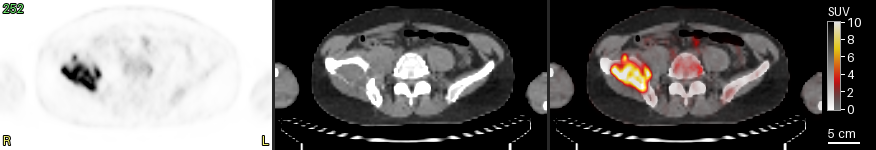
Axial 18F-FDG PET/CT slices; each shows PET in inverted grey, CT and fused PET/CT.
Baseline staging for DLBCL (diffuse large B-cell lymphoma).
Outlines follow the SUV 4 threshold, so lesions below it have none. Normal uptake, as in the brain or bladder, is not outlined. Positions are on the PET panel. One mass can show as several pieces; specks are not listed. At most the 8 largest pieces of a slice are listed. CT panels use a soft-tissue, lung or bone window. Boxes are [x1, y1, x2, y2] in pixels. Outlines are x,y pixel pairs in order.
Slice 252, pelvis: tumour on the right, outline [75,53,71,59,74,67,70,69,62,66,61,73,74,84,80,84,90,92,95,92,102,72,95,66,92,73,88,66,76,59,75,54], SUVmax 13.9.
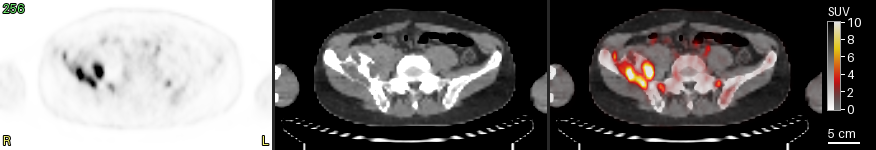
Slice 256, pelvis:
- On the right, box [64, 54, 66, 61], SUVmax 6.6
- On the right, outline [95,61,92,64,93,76,86,74,81,66,74,66,71,69,79,81,84,81,92,89,97,88,97,80,104,76,104,66], SUVmax 16.2
- In bone, on the right, box [109, 84, 114, 91], SUVmax 4.9
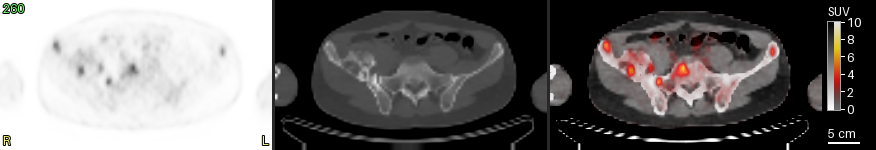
Slice 260, pelvis:
- In bone, on the right, box [53, 43, 58, 51], SUVmax 4.9
- In bone, on the right, box [79, 66, 84, 74], SUVmax 5.8
- In bone, on the right, box [107, 79, 112, 84], SUVmax 5.8
- In bone, near the midline, box [130, 64, 137, 74], SUVmax 6.7
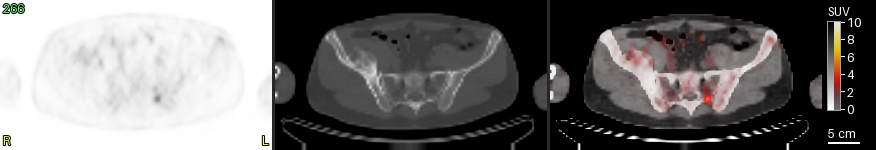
Slice 266, pelvis: tumour in bone, on the left, box [155, 97, 160, 102], SUVmax 4.7.
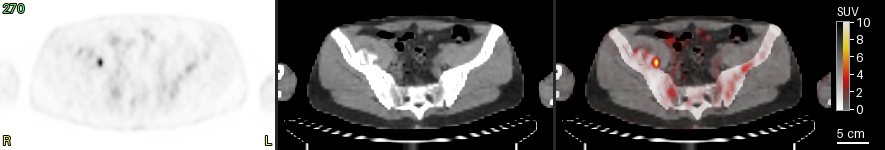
Slice 270, pelvis: tumour on the right, box [97, 59, 102, 66], SUVmax 10.9.
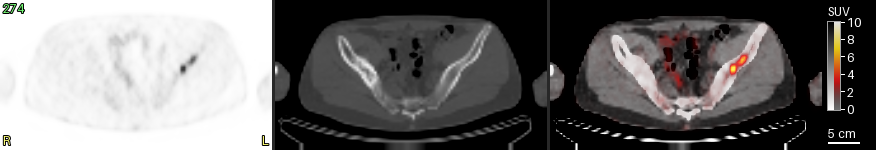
Slice 274, pelvis:
- In bone, on the left, box [180, 66, 186, 74], SUVmax 7.9
- In bone, on the left, box [188, 56, 196, 64], SUVmax 6.7
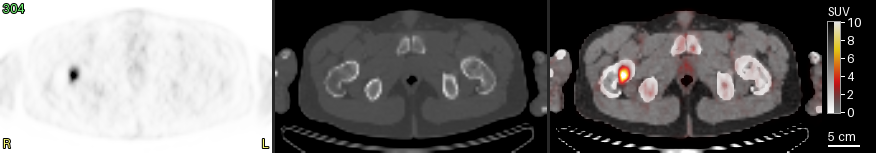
Slice 304, pelvis: tumour in bone, on the right, box [69, 69, 79, 82], SUVmax 12.7.
On these slices: tumour at the level of the pelvis, partly in bone, on both sides, SUVmax 16.2.